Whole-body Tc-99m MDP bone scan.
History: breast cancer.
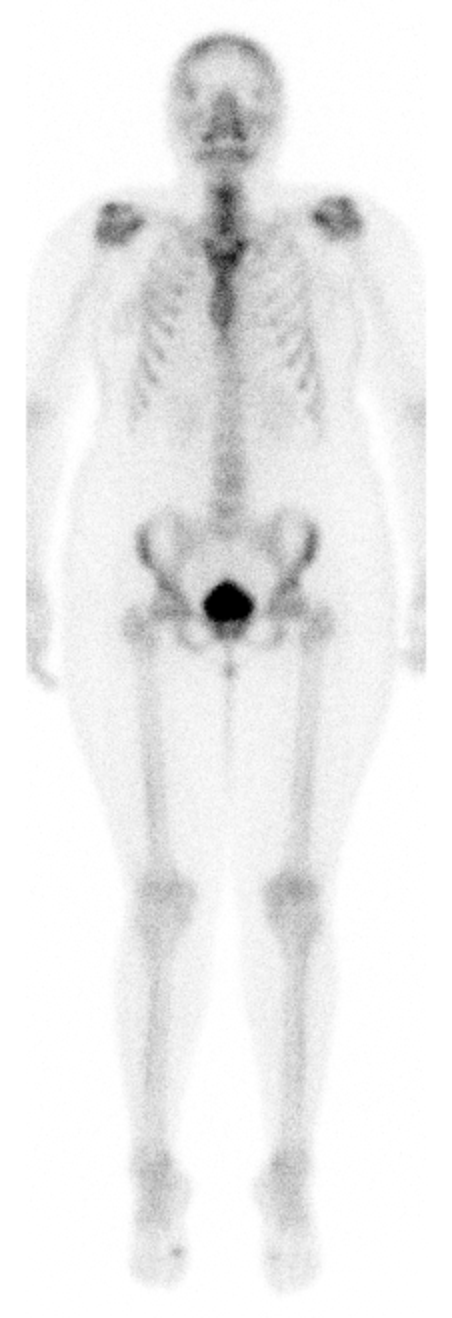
Anterior.
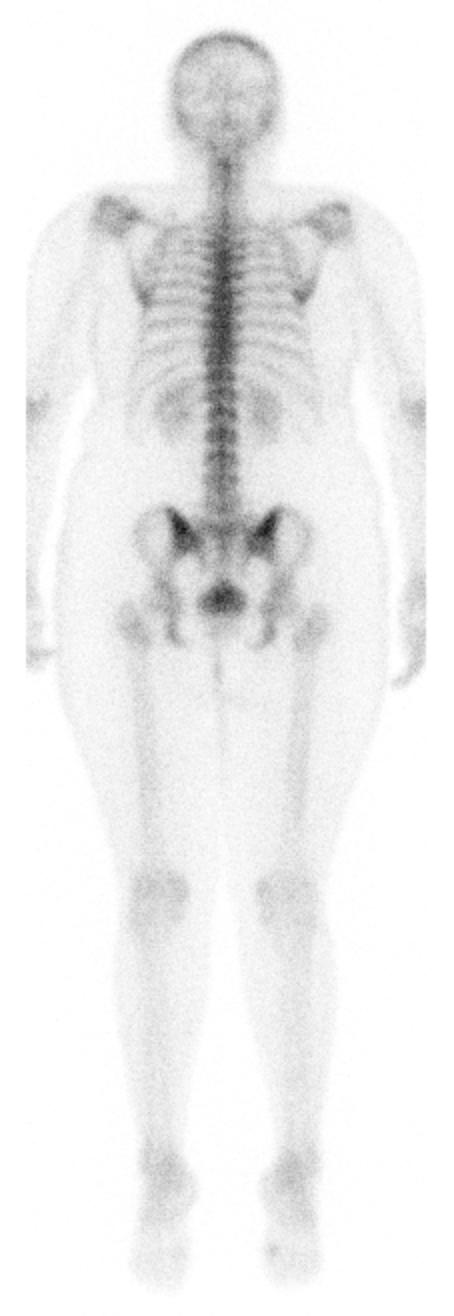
Posterior.
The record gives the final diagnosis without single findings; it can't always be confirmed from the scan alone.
Diagnosis: no bone metastases.